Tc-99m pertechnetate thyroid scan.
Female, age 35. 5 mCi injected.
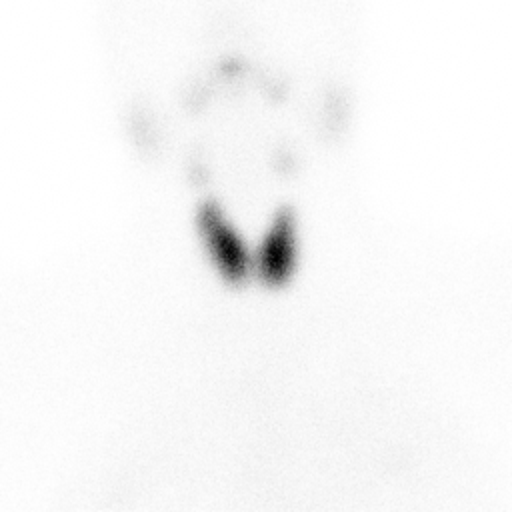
Anterior view.
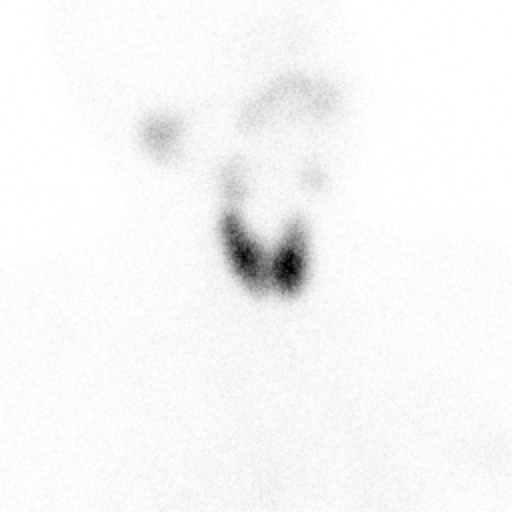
Right anterior oblique view.
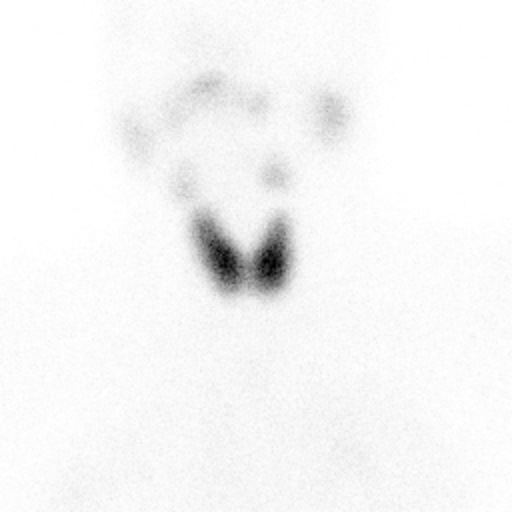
Left anterior oblique view.
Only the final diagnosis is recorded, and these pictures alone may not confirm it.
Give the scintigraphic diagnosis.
Diffuse goiter.